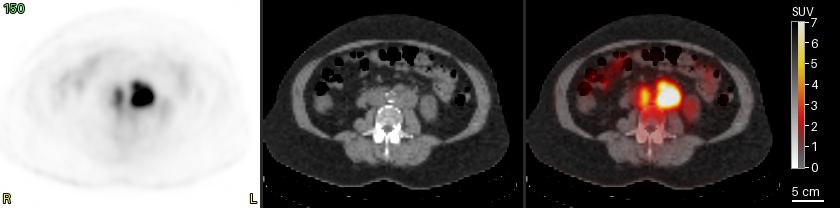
Axial 18F-FDG PET/CT slices; each shows PET in inverted grey, CT and fused PET/CT.
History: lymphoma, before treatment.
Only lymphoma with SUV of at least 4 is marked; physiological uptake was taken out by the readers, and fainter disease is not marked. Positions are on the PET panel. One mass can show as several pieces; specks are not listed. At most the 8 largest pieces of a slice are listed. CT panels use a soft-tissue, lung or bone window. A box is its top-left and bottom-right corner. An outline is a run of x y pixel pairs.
Slice 150, abdomen: tumour near the midline, box (115, 90), (123, 105), SUVmax 5.1; on the left, outline 133 83 130 105 133 108 147 108 155 102 155 93 149 85, SUVmax 11.1.
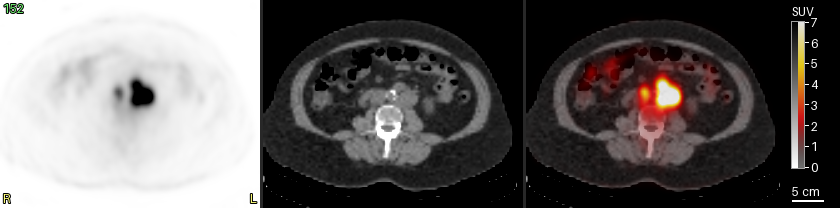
Slice 152, abdomen: tumour near the midline, box (115, 88), (123, 98), SUVmax 5.0; on the left, outline 135 78 130 83 132 94 130 105 133 108 147 108 155 102 155 93 152 88 143 84 142 80, SUVmax 11.5.
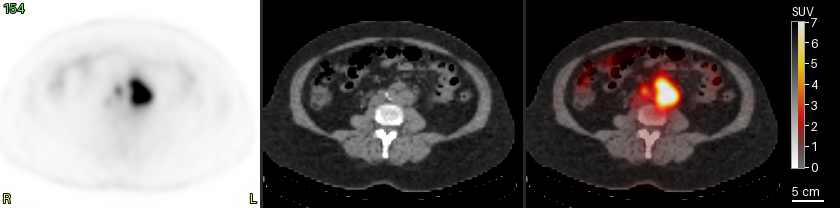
Slice 154, abdomen: tumour on the left, outline 133 78 130 81 130 102 139 108 142 105 147 105 153 99 153 94 142 80, SUVmax 10.5.
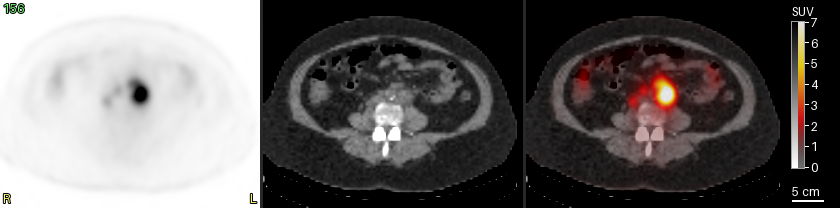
Slice 156, abdomen: tumour on the left, box (132, 80), (148, 105), SUVmax 10.4.
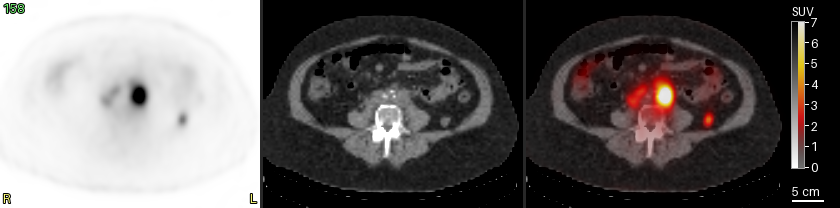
Slice 158, abdomen: tumour on the left, box (130, 85), (148, 108), SUVmax 10.6.
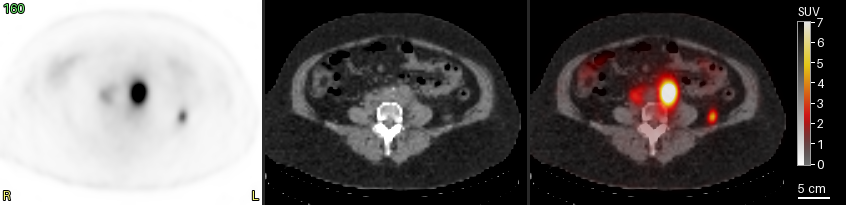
Slice 160, abdomen: tumour on the left, box (130, 80), (147, 105), SUVmax 12.5; on the left, box (180, 115), (185, 120), SUVmax 4.6.
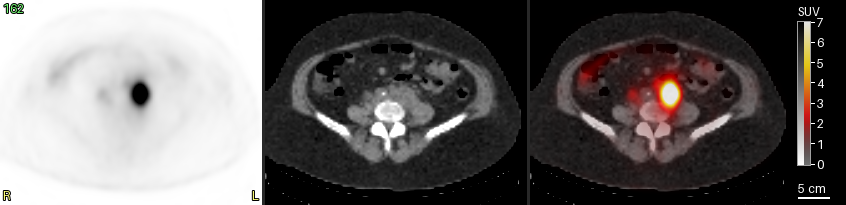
Slice 162, pelvis: tumour on the left, outline 138 80 130 88 130 97 138 108 143 108 150 99 150 88 142 80, SUVmax 12.3.
On these slices: tumour from the abdomen to the pelvis, SUVmax 12.5.
Tissue diagnosis: follicular lymphoma.